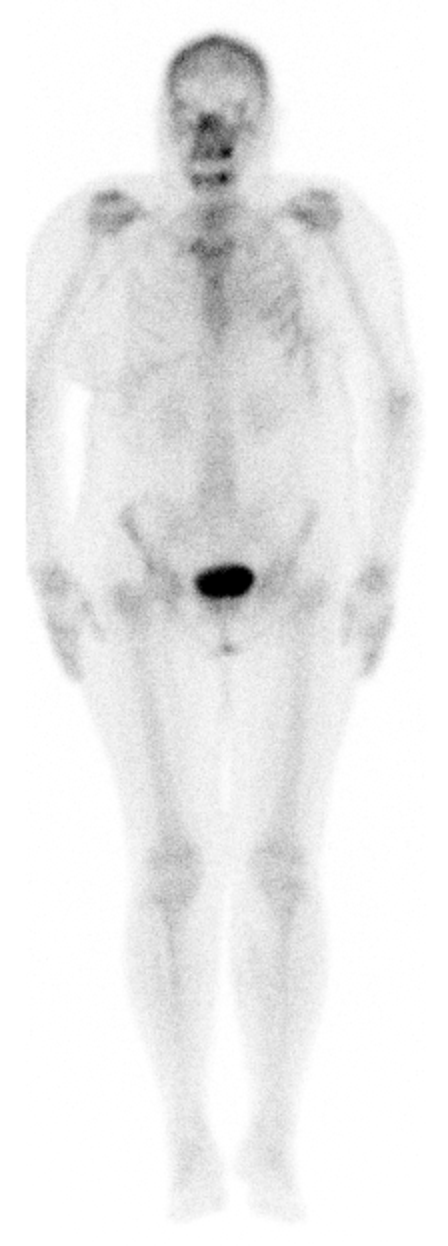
Anterior view.
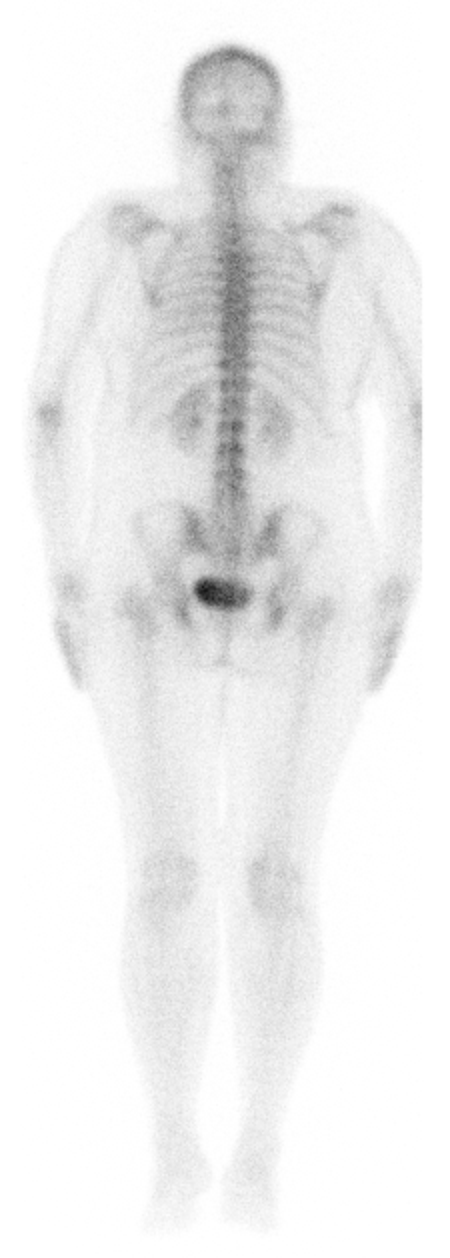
Posterior view.
Bone scintigraphy of the whole body.
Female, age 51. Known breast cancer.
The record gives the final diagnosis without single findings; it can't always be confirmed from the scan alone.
Diagnosis: no bone metastases